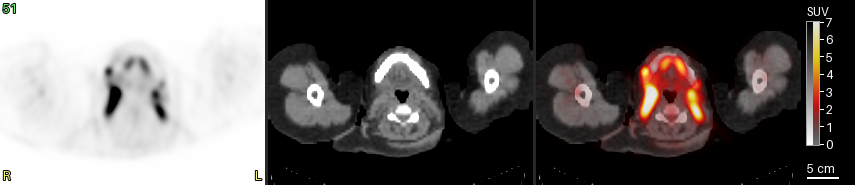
PET/CT with FDG, axial slices, top to bottom.
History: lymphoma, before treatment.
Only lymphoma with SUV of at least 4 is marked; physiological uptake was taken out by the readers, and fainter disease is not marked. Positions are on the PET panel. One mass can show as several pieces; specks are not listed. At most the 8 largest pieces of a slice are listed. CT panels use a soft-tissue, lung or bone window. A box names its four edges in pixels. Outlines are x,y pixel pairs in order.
Slice 51, neck:
- On the right, box left=105, top=67, right=113, bottom=77, SUVmax 6.6
- On the right, outline [110,83,110,96,105,108,105,114,108,117,115,112,123,96,123,91,117,85], SUVmax 13.6
- On the left, outline [153,89,151,101,154,104,154,112,164,121,166,111,160,103,160,93], SUVmax 8.2
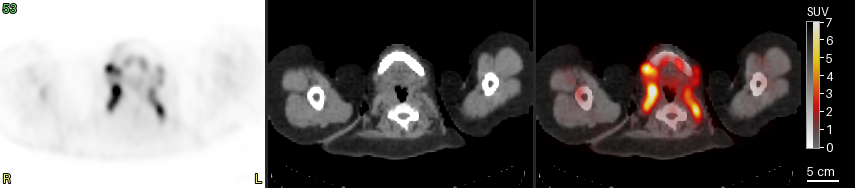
Slice 53, neck:
- On the right, box left=105, top=65, right=120, bottom=75, SUVmax 7.2
- On the right, outline [116,82,112,86,112,97,107,104,110,111,118,104,123,93], SUVmax 10.1
- On the left, box left=155, top=103, right=163, bottom=115, SUVmax 6.8
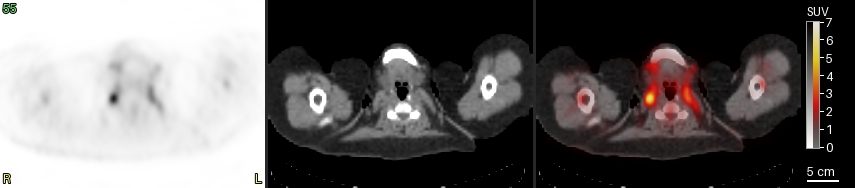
Slice 55, neck: tumour on the right, box left=110, top=93, right=118, bottom=103, SUVmax 6.5.
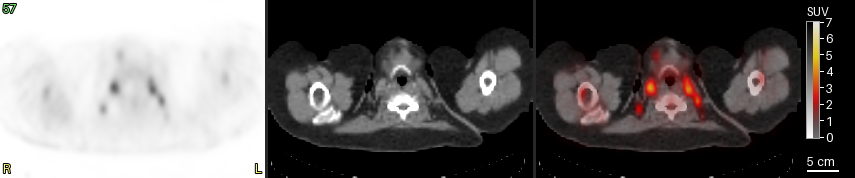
Slice 57, neck: tumour on the right, box left=112, top=85, right=115, bottom=90, SUVmax 4.4.
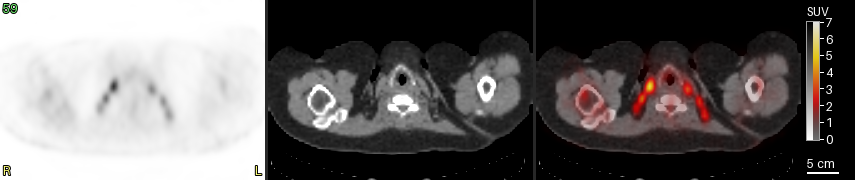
Slice 59, neck: tumour on the right, box left=110, top=82, right=118, bottom=90, SUVmax 5.8.
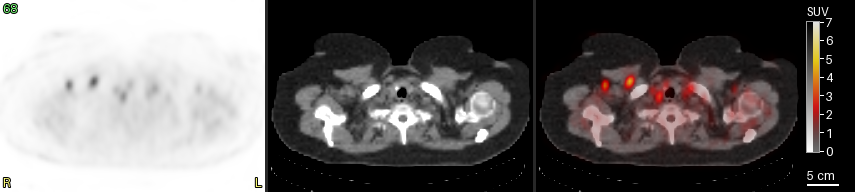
Slice 68, lower neck and thoracic inlet: tumour on the right, box left=92, top=80, right=95, bottom=85, SUVmax 4.6.
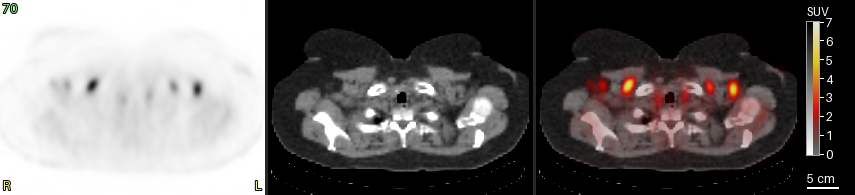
Slice 70, lower neck and thoracic inlet:
- On the right, box left=87, top=80, right=98, bottom=90, SUVmax 6.6
- On the left, box left=195, top=85, right=200, bottom=95, SUVmax 5.9
These slices show tumour from the neck to the thoracic inlet, on both sides; the highest SUV on them is 13.6.
Tissue diagnosis: follicular lymphoma.